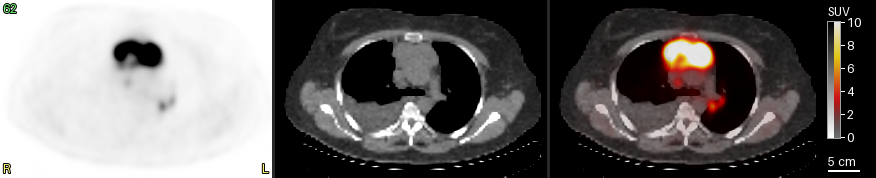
FDG PET/CT cross-sections from the top down: PET, CT and both together.
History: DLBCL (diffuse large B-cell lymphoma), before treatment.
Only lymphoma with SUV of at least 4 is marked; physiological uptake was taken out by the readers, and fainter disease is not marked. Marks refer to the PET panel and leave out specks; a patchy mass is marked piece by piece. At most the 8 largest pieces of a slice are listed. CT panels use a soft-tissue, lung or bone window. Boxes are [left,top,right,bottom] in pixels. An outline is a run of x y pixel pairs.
Slice 62, chest: tumour on both sides of the midline, outline 127 38 120 40 112 49 112 57 120 70 148 68 154 70 162 65 165 56 157 43 152 40, SUVmax 21.2; on the left, box [160,103,165,110], SUVmax 5.4.
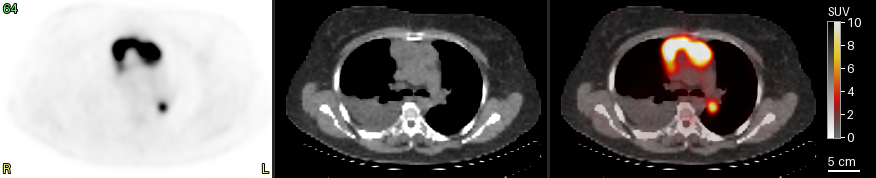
Slice 64, chest: tumour on both sides of the midline, outline 130 35 128 38 117 38 112 44 112 59 117 66 117 72 121 73 125 69 125 59 129 50 135 52 143 65 154 68 162 60 162 50 152 40 141 40, SUVmax 21.8; on the left, box [157,101,167,113], SUVmax 10.8.
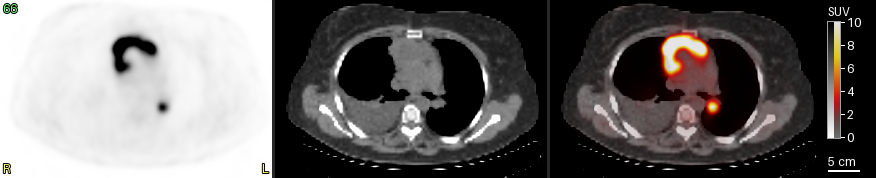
Slice 66, chest: tumour on both sides of the midline, outline 123 35 112 44 112 64 118 75 124 75 132 70 132 63 125 59 125 54 131 48 138 50 146 58 154 58 157 55 157 45 152 40 144 38 142 35, SUVmax 23.0; on the left, box [157,101,167,113], SUVmax 10.0.
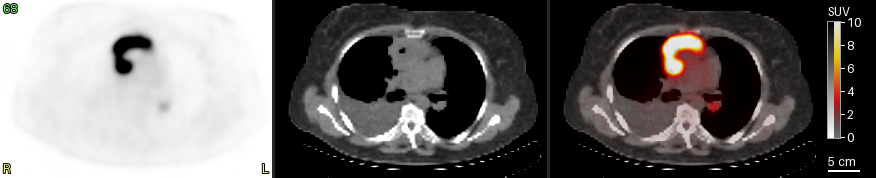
Slice 68, chest: tumour near the midline, outline 137 33 117 38 112 46 115 72 118 75 129 75 135 69 135 64 127 56 131 50 141 50 143 53 152 52 152 40 147 35, SUVmax 25.1.
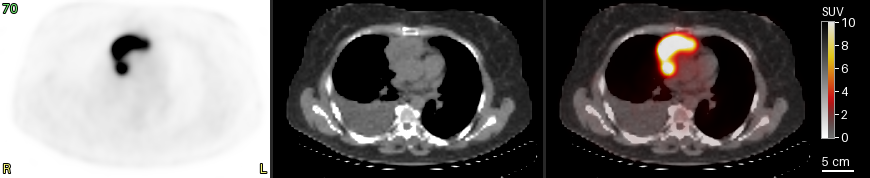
Slice 70, chest: tumour on both sides of the midline, outline 125 33 115 38 110 46 112 66 121 79 130 72 128 59 134 53 147 53 152 44 142 35, SUVmax 23.4.
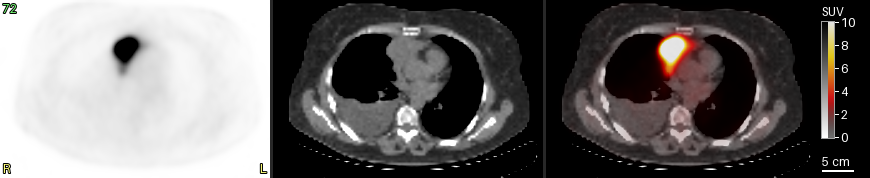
Slice 72, chest: tumour in the mediastinum, mainly on the right, crossing the midline, outline 126 35 116 40 112 46 112 56 117 61 120 75 127 73 130 64 145 47 140 38, SUVmax 23.2.
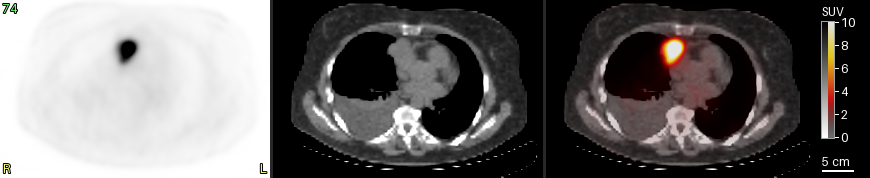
Slice 74, chest: tumour on the right, outline 129 38 117 44 117 59 120 65 127 65 138 51 138 44, SUVmax 22.6.
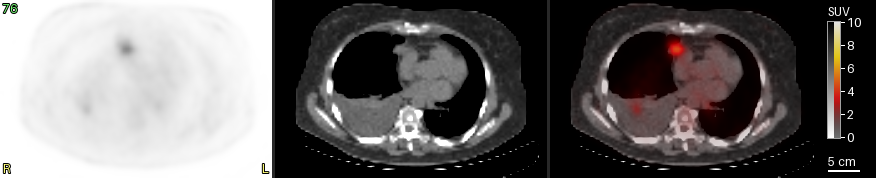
Slice 76, chest: tumour on the right, box [123,48,130,53], SUVmax 4.6.
These slices show tumour at the level of the chest, in the mediastinum, on both sides; the highest SUV on them is 25.1.